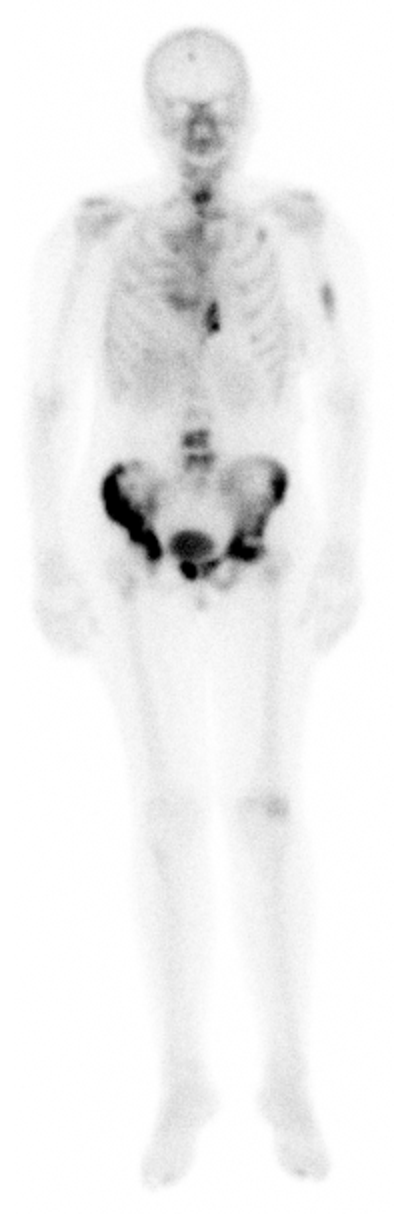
Anterior.
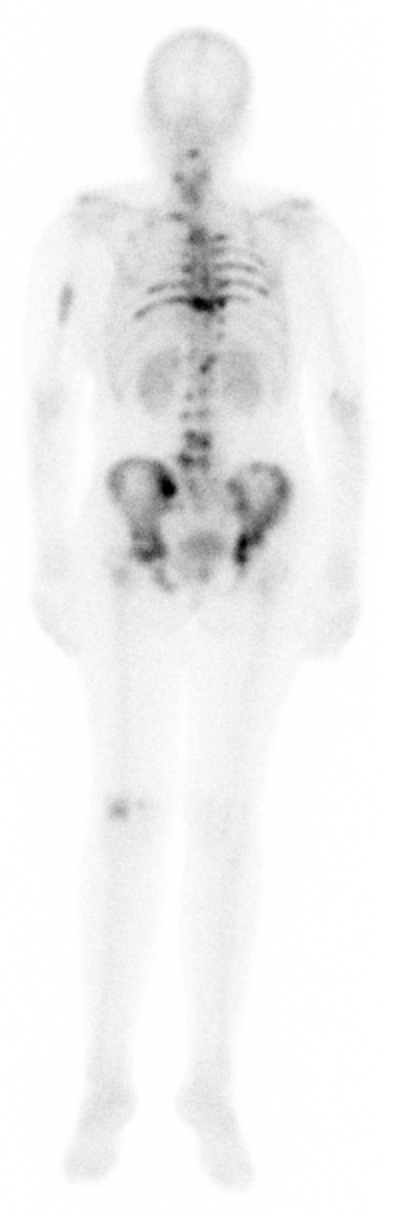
Posterior.
Whole-body Tc-99m MDP bone scan.
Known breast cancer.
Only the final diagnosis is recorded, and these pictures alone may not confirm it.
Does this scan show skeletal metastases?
Yes, bone metastases.